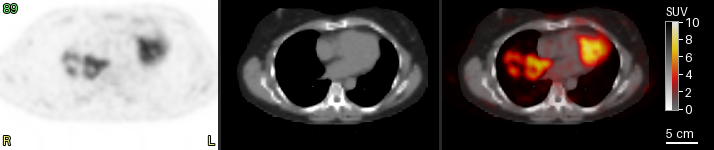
PET/CT with FDG, axial slices, top to bottom.
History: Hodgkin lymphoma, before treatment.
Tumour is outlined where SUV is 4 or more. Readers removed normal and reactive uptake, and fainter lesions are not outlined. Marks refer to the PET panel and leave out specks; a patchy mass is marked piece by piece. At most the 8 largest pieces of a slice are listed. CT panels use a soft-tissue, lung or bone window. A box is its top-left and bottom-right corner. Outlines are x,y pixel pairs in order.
Slice 89, chest: tumour on the right, box (65, 53), (78, 60), SUVmax 4.7; on the right, box (68, 68), (75, 75), SUVmax 5.3; on the right, outline [86,55,83,58,85,77,92,80,108,67,108,61,97,60,92,55], SUVmax 7.2.
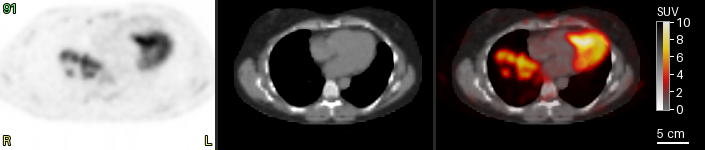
Slice 91, chest: tumour on the right, outline [63,50,60,53,60,60,79,63,83,78,94,78,99,70,103,69,97,60,89,55,83,55,81,58,77,53], SUVmax 7.9; on the right, box (67, 70), (73, 75), SUVmax 5.0.
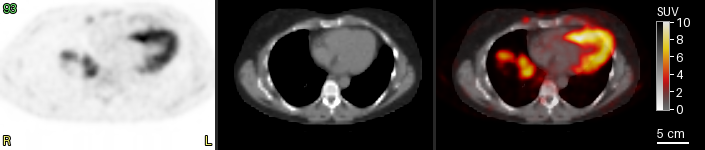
Slice 93, diaphragm: tumour on the right, box (62, 53), (77, 60), SUVmax 6.3; on the right, box (82, 55), (98, 78), SUVmax 7.7.
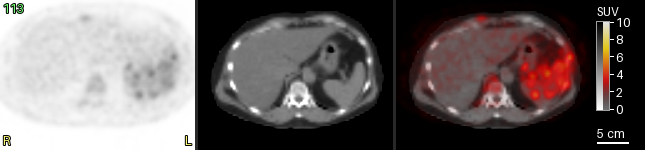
Slice 113, abdomen: tumour in the spleen, box (165, 62), (170, 70), SUVmax 4.3; on the left, box (172, 55), (175, 60), SUVmax 4.8.
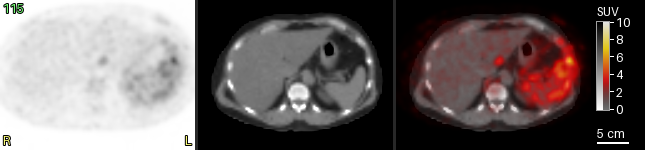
Slice 115, abdomen: tumour in the spleen, outline [161,62,157,71,164,78,169,78,174,71,167,70,165,67,168,63], SUVmax 5.0; on the left, box (170, 55), (180, 65), SUVmax 6.7.
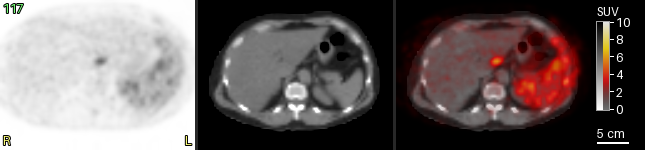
Slice 117, abdomen: tumour near the midline, box (95, 57), (105, 65), SUVmax 6.0; on the left, outline [128,80,123,92,126,93,129,88,131,88,137,93,138,84], SUVmax 5.2; in the spleen, outline [158,60,155,69,150,73,151,80,155,79,156,71,162,72,169,66,164,60], SUVmax 5.3.
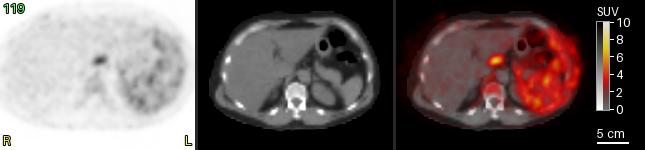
Slice 119, abdomen: tumour near the midline, box (95, 55), (108, 65), SUVmax 7.6; on the left, outline [128,87,130,102,136,101,137,109,144,108,145,98,131,95,129,87], SUVmax 6.0; on the left, box (132, 78), (138, 88), SUVmax 4.4; in the spleen, box (145, 72), (155, 88), SUVmax 6.0; on the left, box (155, 38), (165, 50), SUVmax 5.1; in the spleen, box (157, 60), (163, 70), SUVmax 5.2; in the spleen, box (160, 93), (163, 100), SUVmax 4.6.
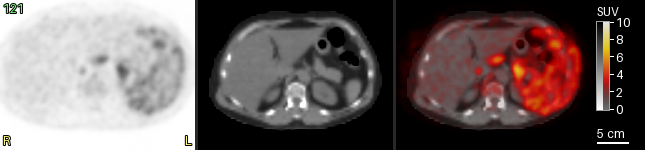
Slice 121, abdomen: tumour near the midline, box (97, 57), (107, 63), SUVmax 5.5; on the left, box (117, 63), (130, 80), SUVmax 6.8; in the spleen, outline [153,65,150,73,138,80,134,87,127,91,128,95,133,94,136,88,141,88,148,83,155,89,153,76,158,71,158,66], SUVmax 5.2; on the left, box (130, 95), (148, 110), SUVmax 5.2; in the spleen, box (145, 105), (155, 115), SUVmax 4.9; on the left, box (152, 40), (165, 50), SUVmax 5.6; in the spleen, box (160, 95), (163, 102), SUVmax 4.1; on the left, box (173, 47), (183, 62), SUVmax 4.9.
These slices show tumour from the chest to the abdomen, partly in the spleen, on both sides; the highest SUV on them is 7.9.